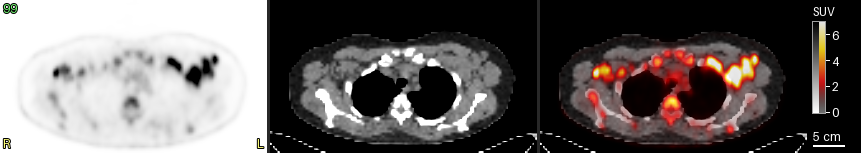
FDG PET/CT cross-sections from the top down: PET, CT and both together.
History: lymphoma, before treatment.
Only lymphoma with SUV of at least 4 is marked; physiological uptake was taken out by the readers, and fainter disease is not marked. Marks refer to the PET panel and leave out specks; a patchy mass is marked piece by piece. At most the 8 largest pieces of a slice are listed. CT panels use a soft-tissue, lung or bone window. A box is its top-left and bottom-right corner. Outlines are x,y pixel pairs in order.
Slice 99, chest:
- In the axilla, on the right, outline [63,66,53,70,55,77,70,73], SUVmax 8.2
- On the right, box (79, 71), (84, 74), SUVmax 4.5
- On the left, outline [168,56,168,66,176,71,183,71,175,59], SUVmax 9.5
- In the axilla, on the left, outline [212,55,210,61,203,60,203,65,199,69,192,66,186,74,186,81,197,87,205,77,212,77,214,70,211,65,219,61], SUVmax 10.8
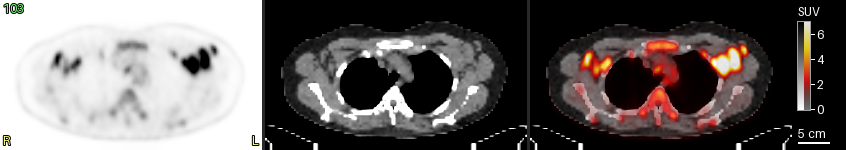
Slice 103, chest:
- In the axilla, on the right, box (53, 53), (61, 66), SUVmax 8.0
- On the right, box (64, 69), (69, 74), SUVmax 4.8
- On the right, box (71, 59), (81, 69), SUVmax 6.8
- In the axilla, on the left, outline [199,48,197,56,189,56,180,61,194,77,202,69,206,71,211,68,209,52,205,48], SUVmax 13.2
- In the axilla, on the left, box (211, 46), (216, 53), SUVmax 6.8
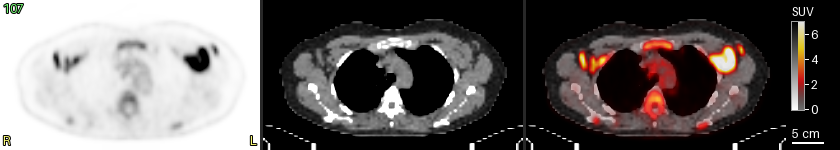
Slice 107, chest:
- In the axilla, on the right, box (54, 53), (59, 66), SUVmax 6.9
- On the right, box (66, 59), (71, 69), SUVmax 5.0
- On the right, box (74, 59), (79, 64), SUVmax 5.8
- In the axilla, on the left, outline [200,48,195,56,184,56,184,61,194,71,206,71,209,68,209,54,205,48], SUVmax 10.6
- In the axilla, on the left, box (214, 48), (217, 53), SUVmax 5.9
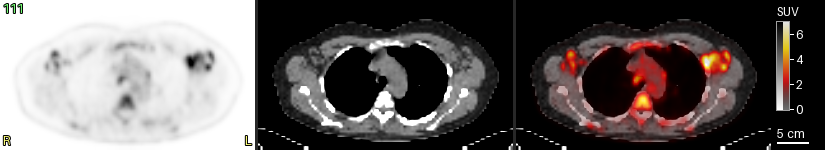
Slice 111, chest:
- In the axilla, on the left, box (186, 54), (201, 69), SUVmax 7.9
- In the axilla, on the left, box (207, 64), (212, 69), SUVmax 6.0
- In the axilla, on the left, box (209, 54), (214, 59), SUVmax 5.1
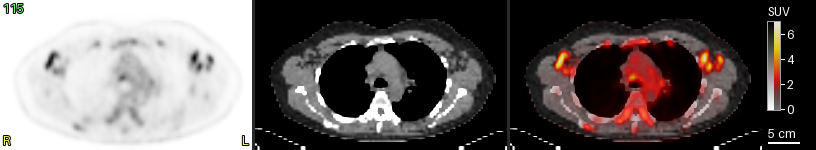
Slice 115, chest:
- In the axilla, on the left, box (191, 54), (199, 64), SUVmax 7.2
- In the axilla, on the left, box (196, 64), (201, 69), SUVmax 5.6
- In the axilla, on the left, box (209, 56), (214, 61), SUVmax 5.4
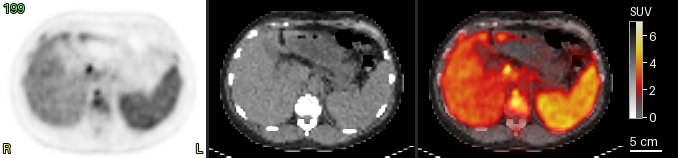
Slice 199, abdomen: tumour near the midline, box (94, 89), (99, 99), SUVmax 5.7.
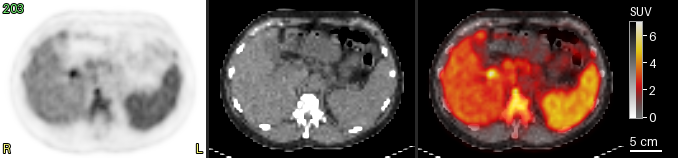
Slice 203, abdomen:
- On the right, box (69, 69), (81, 79), SUVmax 6.7
- Near the midline, box (94, 89), (102, 99), SUVmax 6.1
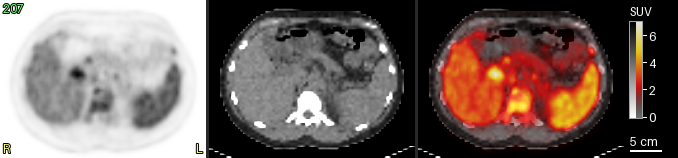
Slice 207, abdomen:
- On the right, outline [78,66,71,70,69,76,80,82,86,74], SUVmax 7.0
- Near the midline, box (94, 89), (99, 94), SUVmax 4.9
- On the left, box (104, 94), (112, 102), SUVmax 4.2
These slices show tumour from the chest to the abdomen, mostly in the axilla, on both sides; the highest SUV on them is 13.2.
Histology: follicular lymphoma.